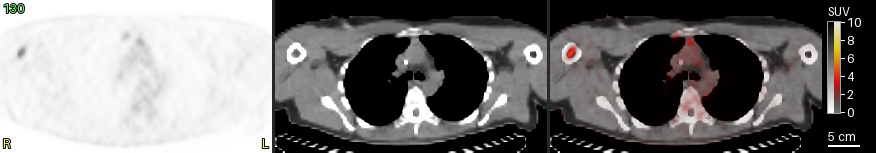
PET/CT with FDG, axial slices, top to bottom.
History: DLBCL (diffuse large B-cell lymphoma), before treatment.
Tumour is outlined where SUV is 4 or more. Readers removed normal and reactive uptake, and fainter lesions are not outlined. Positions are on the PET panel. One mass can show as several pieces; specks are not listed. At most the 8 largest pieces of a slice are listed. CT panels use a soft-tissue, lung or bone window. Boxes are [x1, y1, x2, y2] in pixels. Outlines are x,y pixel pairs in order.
Slice 130, chest: tumour in the axilla, on the right, box [18, 51, 23, 56], SUVmax 5.0.
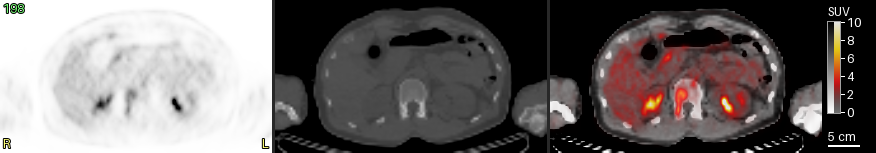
Slice 198, abdomen: tumour in bone, near the midline, box [127, 89, 135, 102], SUVmax 5.4; in bone, on the right, box [127, 105, 130, 112], SUVmax 5.1.
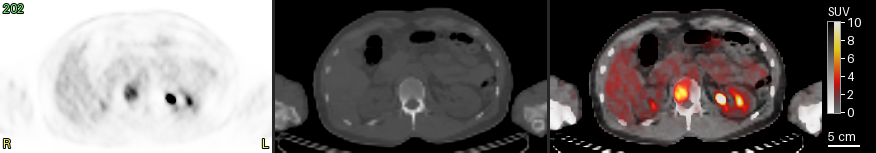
Slice 202, abdomen: tumour in bone, near the midline, box [125, 84, 137, 102], SUVmax 8.7.
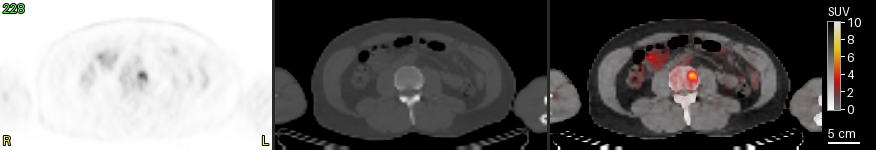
Slice 228, abdomen: tumour in bone, on the left, box [137, 71, 147, 81], SUVmax 7.2.
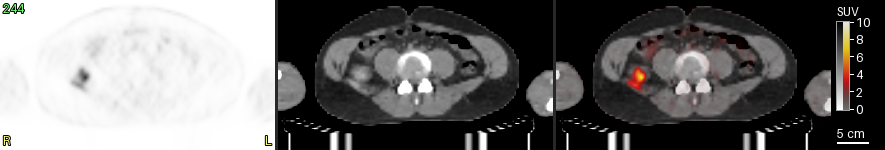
Slice 244, abdomen: tumour on the right, box [76, 84, 81, 87], SUVmax 4.4; on the right, box [79, 69, 89, 82], SUVmax 8.2.
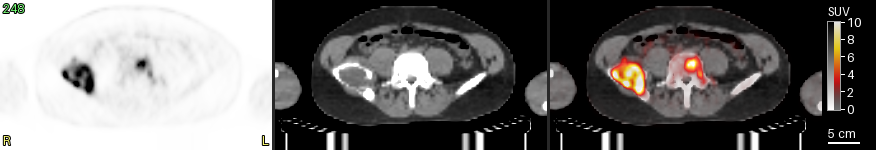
Slice 248, pelvis: tumour on the right, outline [74,64,64,69,61,76,77,89,82,89,87,94,94,94,92,67,89,64], SUVmax 16.4; in bone, near the midline, box [135, 59, 150, 71], SUVmax 11.5; in bone, on the left, box [147, 71, 153, 76], SUVmax 5.8.
On these slices: tumour from the chest to the pelvis, partly in bone, on both sides, SUVmax 16.4.